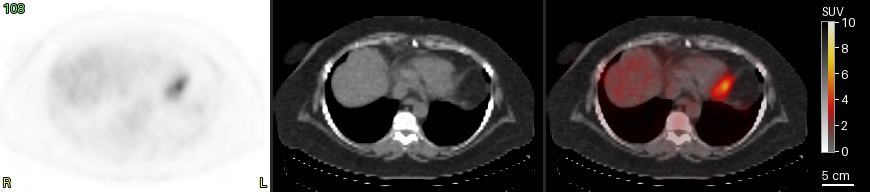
Axial 18F-FDG PET/CT slices; each shows PET in inverted grey, CT and fused PET/CT.
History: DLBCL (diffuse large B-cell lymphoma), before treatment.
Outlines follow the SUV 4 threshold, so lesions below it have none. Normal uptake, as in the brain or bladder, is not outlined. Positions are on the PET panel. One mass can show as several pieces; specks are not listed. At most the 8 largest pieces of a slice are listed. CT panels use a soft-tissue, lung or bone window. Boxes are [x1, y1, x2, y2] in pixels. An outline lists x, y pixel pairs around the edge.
Slice 108, diaphragm: tumour on the left, box [170, 80, 185, 92], SUVmax 6.3.
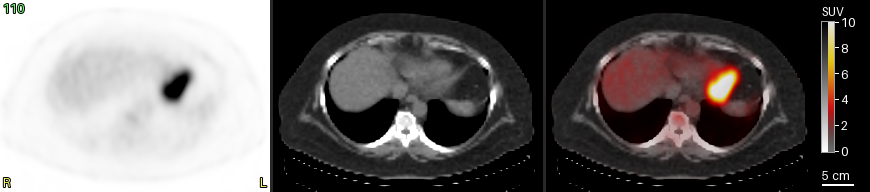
Slice 110, diaphragm: tumour on the left, outline [178, 70, 163, 82, 160, 88, 163, 100, 171, 102, 173, 106, 182, 100, 185, 91, 193, 81, 190, 70], SUVmax 14.8.
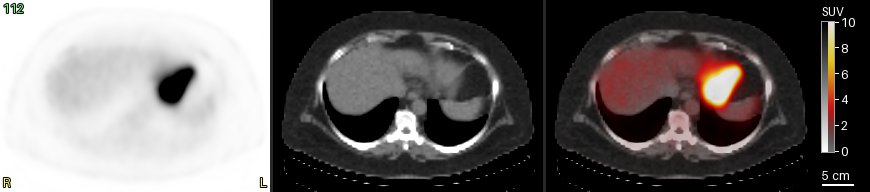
Slice 112, diaphragm: tumour on the left, outline [175, 65, 160, 70, 155, 75, 155, 94, 165, 107, 177, 107, 183, 101, 188, 88, 198, 73, 192, 65], SUVmax 22.0.
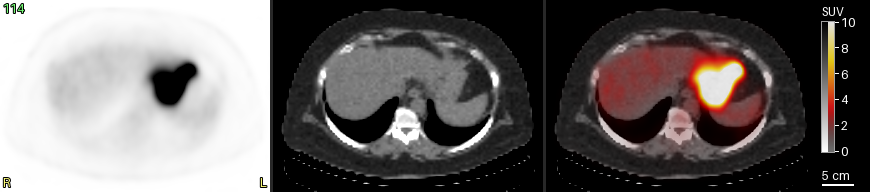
Slice 114, diaphragm: tumour on the left, outline [178, 60, 176, 62, 156, 62, 145, 75, 152, 91, 153, 100, 166, 110, 174, 110, 183, 101, 190, 84, 200, 74, 198, 66, 192, 60], SUVmax 26.9.
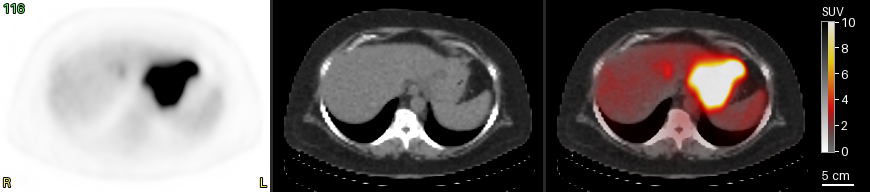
Slice 116, diaphragm: tumour on the left, outline [161, 57, 158, 60, 150, 60, 142, 74, 140, 84, 150, 94, 158, 110, 174, 110, 180, 104, 188, 86, 197, 77, 200, 77, 200, 65, 189, 57], SUVmax 27.4.
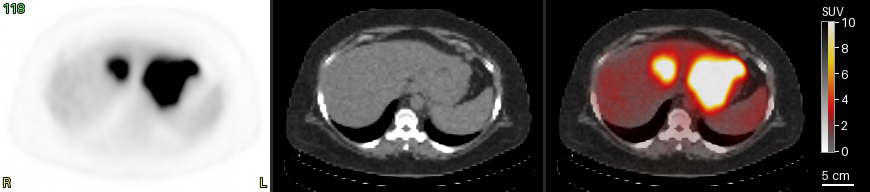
Slice 118, diaphragm:
- On the right, outline [116, 52, 105, 60, 105, 72, 118, 85, 124, 85, 130, 79, 133, 64, 127, 55], SUVmax 16.7
- On the left, outline [159, 52, 148, 57, 140, 75, 140, 84, 150, 102, 160, 112, 167, 112, 174, 110, 180, 104, 188, 89, 188, 83, 200, 77, 200, 65, 192, 57, 179, 57], SUVmax 24.5
On these slices: tumour at the level of the diaphragm, on both sides, SUVmax 27.4.